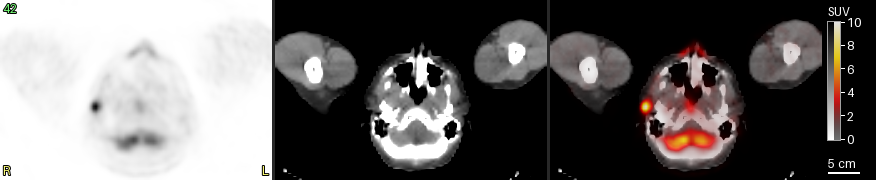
PET/CT with FDG, axial slices, top to bottom.
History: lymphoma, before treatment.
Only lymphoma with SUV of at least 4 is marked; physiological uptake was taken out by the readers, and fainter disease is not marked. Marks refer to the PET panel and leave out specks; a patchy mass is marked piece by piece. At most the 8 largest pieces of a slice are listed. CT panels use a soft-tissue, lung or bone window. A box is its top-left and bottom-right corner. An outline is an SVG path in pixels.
Slice 42, face and skull base: tumour on the right, box (92, 100), (102, 113), SUVmax 10.0.
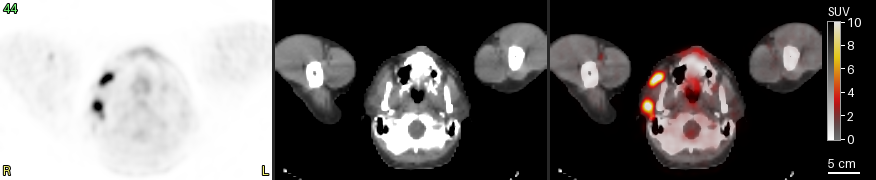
Slice 44, face and skull base: tumour on the right, box (92, 100), (105, 118), SUVmax 13.2; on the right, box (100, 72), (115, 88), SUVmax 13.0.
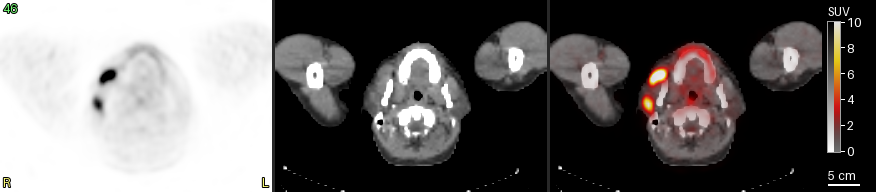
Slice 46, face and skull base: tumour on the right, box (92, 97), (102, 112), SUVmax 10.1; on the right, box (100, 67), (117, 85), SUVmax 17.0.
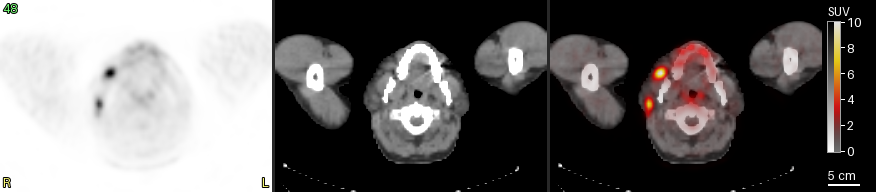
Slice 48, neck: tumour on the right, box (95, 100), (102, 110), SUVmax 7.8; on the right, box (105, 67), (115, 80), SUVmax 10.8.
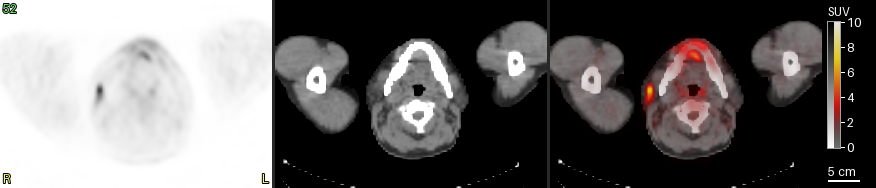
Slice 52, neck: tumour on the right, box (97, 85), (102, 100), SUVmax 7.2.
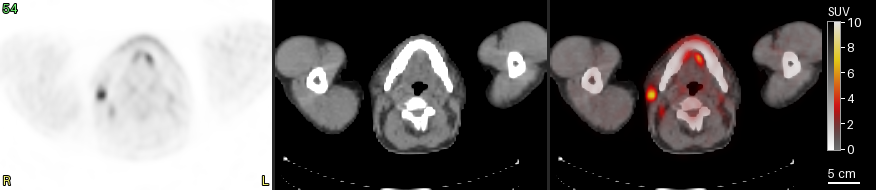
Slice 54, neck: tumour on the right, box (97, 90), (105, 100), SUVmax 7.7.
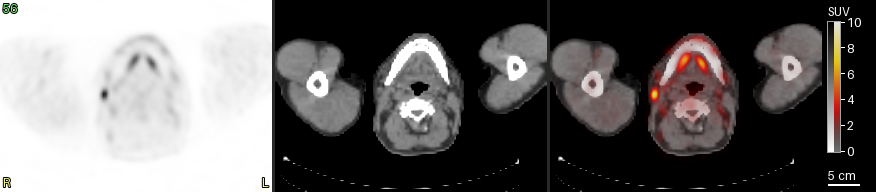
Slice 56, neck: tumour on the right, box (102, 90), (107, 100), SUVmax 8.6.
These slices show tumour from the skull base to the neck, on the right; the highest SUV on them is 17.0.
Tissue diagnosis: follicular lymphoma.